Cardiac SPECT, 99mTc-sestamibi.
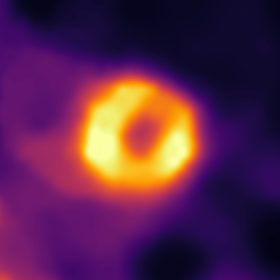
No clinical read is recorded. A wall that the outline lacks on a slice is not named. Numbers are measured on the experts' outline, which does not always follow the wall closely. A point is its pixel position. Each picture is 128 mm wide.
Apical short-axis slice.
Anterior wall at (x: 136, y: 95), lateral wall at (x: 178, y: 135), inferior wall at (x: 136, y: 176) and septum at (x: 97, y: 135).
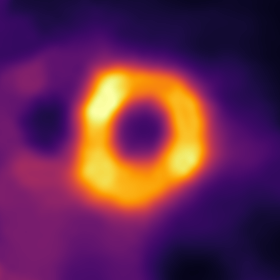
Short axis, mid-ventricle.
Anterior wall at (x: 141, y: 82), lateral wall at (x: 191, y: 139), inferior wall at (x: 141, y: 191) and septum at (x: 93, y: 139).
Mean counts as a share of the ventricle's peak: anterior wall 68%, lateral wall 74%, inferior wall 70% and septum 73%.
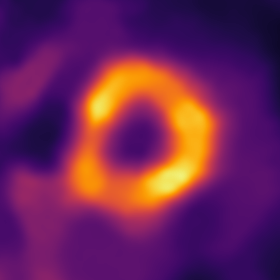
Basal short-axis slice.
Anterior wall at (x: 144, y: 79), lateral wall at (x: 197, y: 141), inferior wall at (x: 145, y: 195) and septum at (x: 89, y: 141).
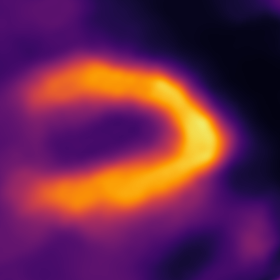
Vertical long-axis slice.
Anterior wall at (x: 131, y: 82), apex at (x: 203, y: 142) and inferior wall at (x: 131, y: 191).
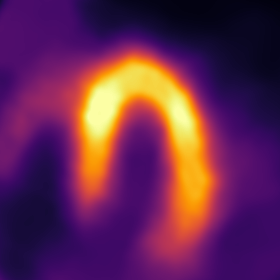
Horizontal long axis.
Apex at (x: 142, y: 76), lateral wall at (x: 191, y: 145) and septum at (x: 93, y: 144).